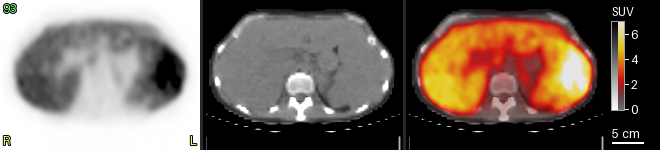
FDG PET/CT cross-sections from the top down: PET, CT and both together.
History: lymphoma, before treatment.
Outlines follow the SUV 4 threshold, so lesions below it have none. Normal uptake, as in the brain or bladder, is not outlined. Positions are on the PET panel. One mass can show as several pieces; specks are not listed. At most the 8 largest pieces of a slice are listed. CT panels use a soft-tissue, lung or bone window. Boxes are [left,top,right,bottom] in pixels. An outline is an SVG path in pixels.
Slice 93, abdomen: tumour on the left, outline M113 25L102 29L103 30H108L115 41V40L122 25Z, SUVmax 4.3; on the left, box [125,38,133,45], SUVmax 4.4; on the left, box [130,30,135,35], SUVmax 4.1; in the spleen, outline M138 38L140 50L147 53L149 50L150 52V61L145 63L147 69L145 74L137 82L140 87L138 98L144 95H151L155 99L153 105L167 103L180 95L183 89L185 66L183 61L165 43H159L155 38Z, SUVmax 11.3.
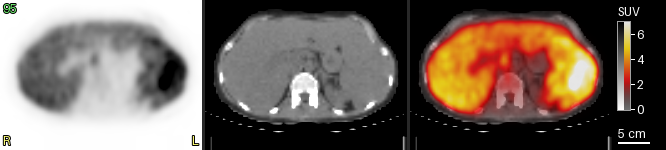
Slice 95, abdomen: tumour on the left, box [117,30,122,33], SUVmax 4.0; on the left, box [125,28,129,32], SUVmax 4.1; in the spleen, outline M135 30V40L142 44V49L145 52L150 50L155 55L153 58H145V71L140 76L142 95L153 98L155 105L176 98L182 92V87L185 84L187 68L185 61L159 38Z, SUVmax 10.9.
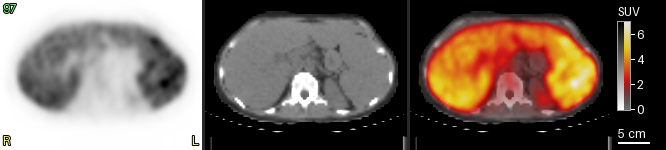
Slice 97, abdomen: tumour on the left, box [112,28,127,37], SUVmax 4.2; in the spleen, outline M137 33L145 47L147 57L145 71L140 73L137 80L140 82L145 98L152 99V105H162L167 100H172L174 95L182 90L185 64L167 49L159 38L154 35Z, SUVmax 7.2.
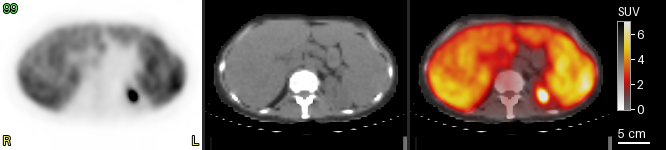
Slice 99, abdomen: tumour in the spleen, outline M147 38L150 43L142 48L145 55V73L140 76V85L147 95L155 100V103H164L182 90V63L179 60L174 63L170 59V54L157 38Z, SUVmax 6.7.
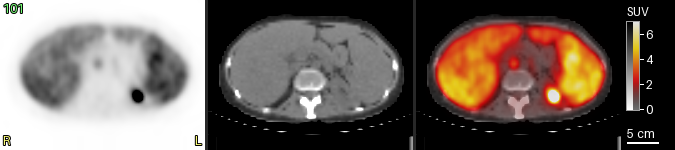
Slice 101, abdomen: tumour in the spleen, outline M150 38V45L154 46L150 48L147 54L150 74L145 81V90L156 95L163 103L180 92L185 80V71L182 65L168 59L163 44L157 38Z, SUVmax 6.5.
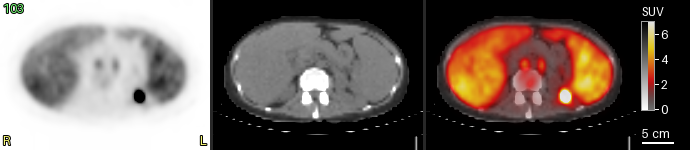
Slice 103, abdomen: tumour in the spleen, outline M158 43L152 51L150 79L147 82V89L153 93H159L160 100H165L172 98L180 87V81L175 79V74L183 64L166 60L165 51Z, SUVmax 6.1.
On these slices: tumour at the level of the abdomen, in the spleen, on the left, SUVmax 11.3.
Tissue diagnosis: DLBCL (diffuse large B-cell lymphoma).